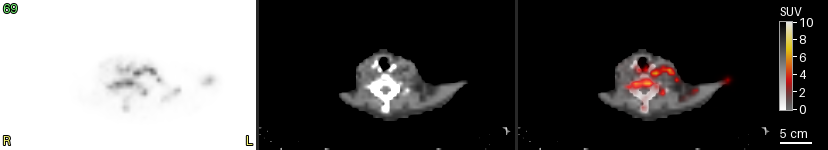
PET/CT with FDG, axial slices, top to bottom.
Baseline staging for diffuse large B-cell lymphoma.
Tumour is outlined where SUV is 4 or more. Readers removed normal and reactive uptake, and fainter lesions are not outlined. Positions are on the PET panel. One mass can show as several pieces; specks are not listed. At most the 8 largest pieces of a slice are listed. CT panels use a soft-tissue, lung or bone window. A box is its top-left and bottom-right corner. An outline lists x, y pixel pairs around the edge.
Slice 69, lower neck and thoracic inlet:
- On the left, box (133, 72), (140, 75), SUVmax 6.5
- On the left, box (144, 68), (157, 75), SUVmax 6.1
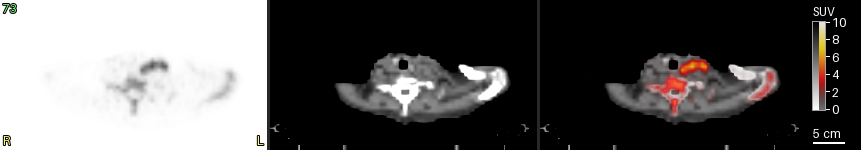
Slice 73, lower neck and thoracic inlet: tumour on the left, outline [151, 62, 140, 71, 141, 71, 168, 67, 164, 62], SUVmax 6.9.
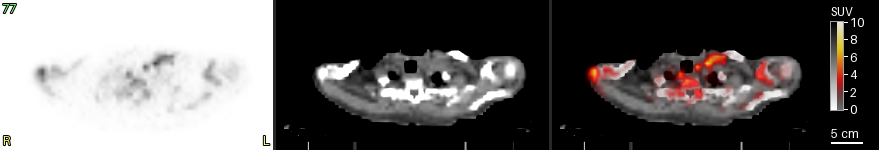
Slice 77, lower neck and thoracic inlet:
- On the left, box (144, 65), (150, 69), SUVmax 6.3
- On the left, box (154, 55), (174, 65), SUVmax 7.6
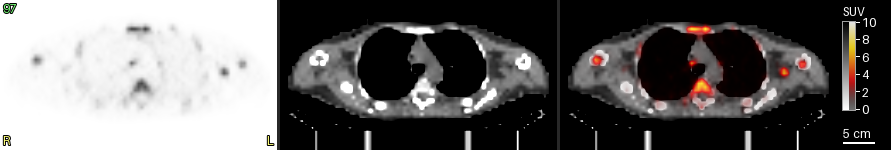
Slice 97, chest: tumour in the axilla, on the left, box (222, 68), (229, 75), SUVmax 6.6.
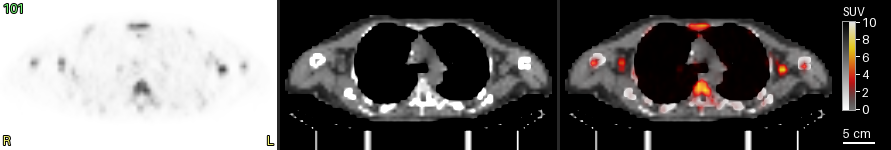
Slice 101, chest: tumour in the axilla, on the left, box (219, 65), (226, 72), SUVmax 7.6.
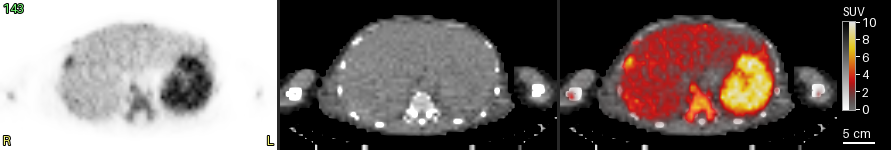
Slice 143, abdomen: tumour in the liver, box (65, 55), (75, 72), SUVmax 7.7.
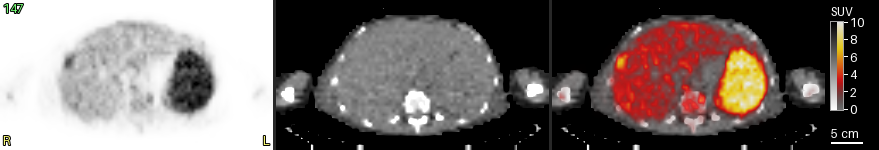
Slice 147, abdomen: tumour on the right, box (65, 55), (75, 68), SUVmax 7.0.
These slices show tumour from the thoracic inlet to the abdomen, partly in the liver and the axilla, on both sides; the highest SUV on them is 7.7.